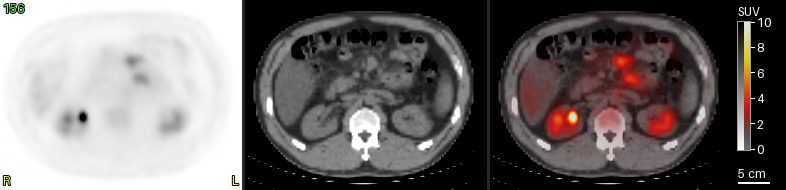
FDG PET/CT cross-sections from the top down: PET, CT and both together.
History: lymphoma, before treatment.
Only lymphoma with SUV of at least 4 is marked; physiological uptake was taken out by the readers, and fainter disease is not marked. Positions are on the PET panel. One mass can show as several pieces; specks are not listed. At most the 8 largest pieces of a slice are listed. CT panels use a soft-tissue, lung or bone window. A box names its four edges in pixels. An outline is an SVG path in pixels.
Slice 156, abdomen: tumour on the left, box left=127, top=57, right=137, bottom=65, SUVmax 5.0.
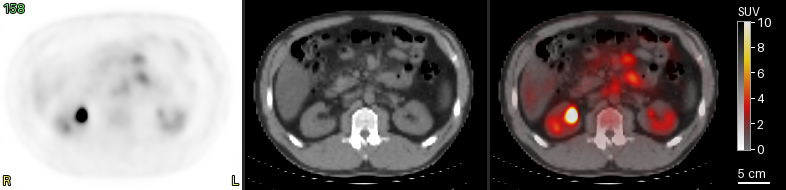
Slice 158, abdomen: tumour on the left, box left=135, top=57, right=140, bottom=63, SUVmax 4.5.
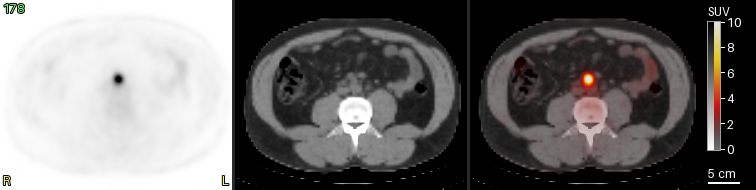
Slice 178, abdomen: tumour near the midline, box left=112, top=73, right=125, bottom=85, SUVmax 13.0.
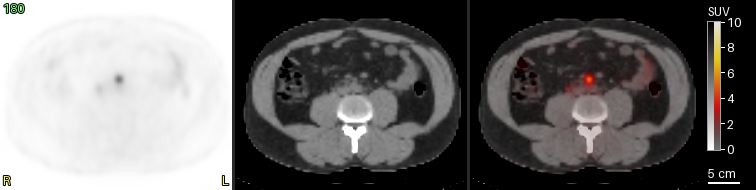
Slice 180, abdomen: tumour near the midline, box left=117, top=77, right=122, bottom=83, SUVmax 5.5.
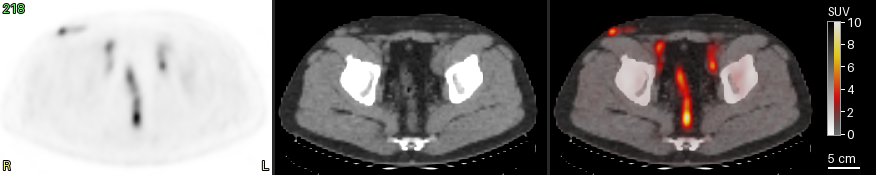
Slice 218, pelvis: tumour on the right, box left=60, top=28, right=65, bottom=35, SUVmax 6.3; on the left, box left=160, top=62, right=165, bottom=70, SUVmax 5.9.
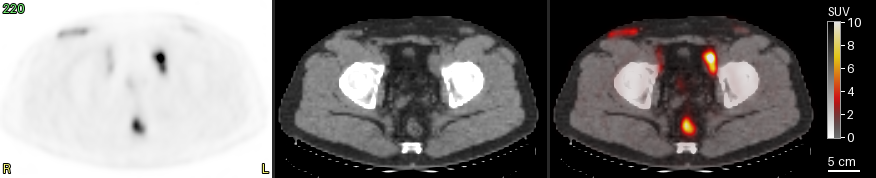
Slice 220, pelvis: tumour on the left, outline M161 50L152 56L160 67V72L164 73L167 67L165 54Z, SUVmax 15.8.
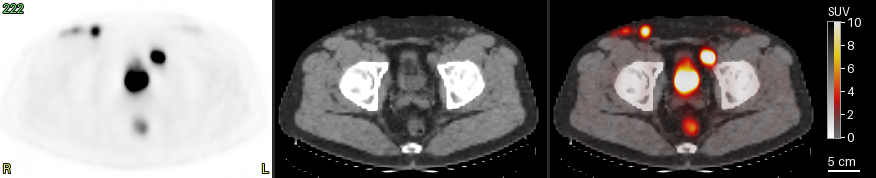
Slice 222, pelvis: tumour on the right, box left=72, top=28, right=77, bottom=33, SUVmax 4.9; on the right, box left=90, top=25, right=100, bottom=38, SUVmax 12.7; on the left, box left=150, top=50, right=165, bottom=65, SUVmax 28.9.
On these slices: tumour from the abdomen to the pelvis, on both sides, SUVmax 28.9.
Histology: follicular lymphoma.